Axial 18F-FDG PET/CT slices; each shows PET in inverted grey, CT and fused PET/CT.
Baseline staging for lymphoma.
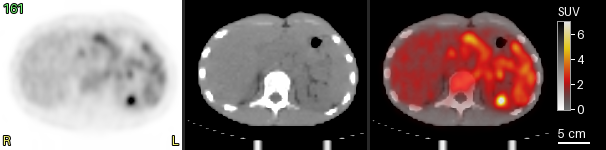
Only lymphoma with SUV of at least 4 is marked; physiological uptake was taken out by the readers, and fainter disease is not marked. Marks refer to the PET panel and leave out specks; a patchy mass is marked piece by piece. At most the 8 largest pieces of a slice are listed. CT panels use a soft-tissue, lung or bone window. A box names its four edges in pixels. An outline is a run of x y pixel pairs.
Slice 161, abdomen: tumour on the left, box left=95, top=35, right=107, bottom=42, SUVmax 4.7.
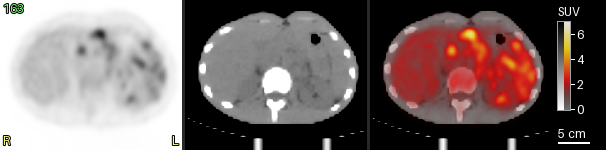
Slice 163, abdomen: tumour on the right, box left=80, top=47, right=85, bottom=53, SUVmax 4.6; on the left, box left=95, top=30, right=105, bottom=40, SUVmax 6.3; on the left, box left=135, top=60, right=145, bottom=68, SUVmax 4.6.
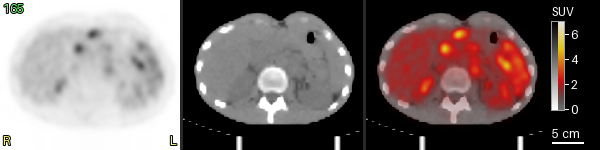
Slice 165, abdomen: tumour on the right, box left=75, top=45, right=82, bottom=53, SUVmax 5.2; near the midline, box left=90, top=30, right=97, bottom=38, SUVmax 5.1; on the left, box left=137, top=63, right=143, bottom=68, SUVmax 4.9.
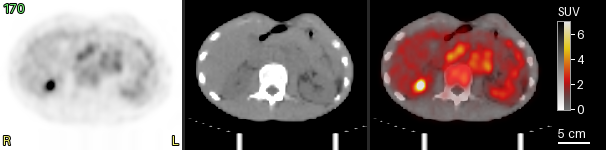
Slice 170, abdomen: tumour near the midline, box left=87, top=47, right=92, bottom=53, SUVmax 4.2.
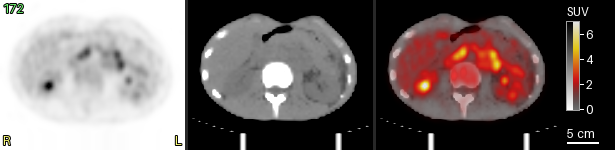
Slice 172, abdomen: tumour near the midline, box left=80, top=50, right=90, bottom=58, SUVmax 5.2.
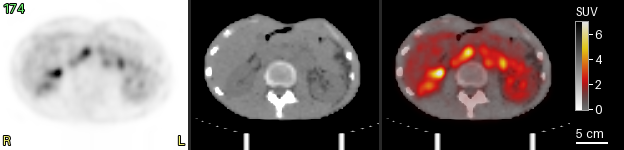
Slice 174, abdomen: tumour near the midline, box left=80, top=48, right=90, bottom=58, SUVmax 6.3.
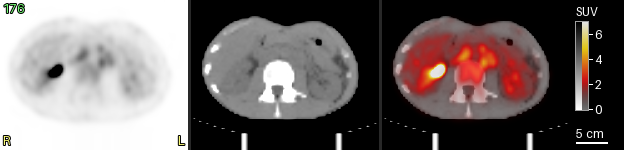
Slice 176, abdomen: tumour near the midline, box left=80, top=53, right=85, bottom=58, SUVmax 4.2.
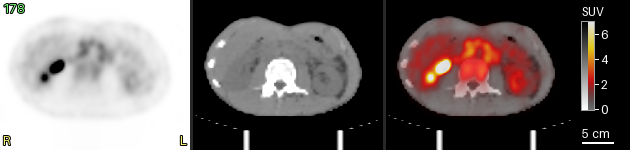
Slice 178, abdomen: tumour near the midline, box left=82, top=50, right=87, bottom=55, SUVmax 4.2.
On these slices: tumour at the level of the abdomen, on both sides, SUVmax 6.3.
Histology: Hodgkin lymphoma.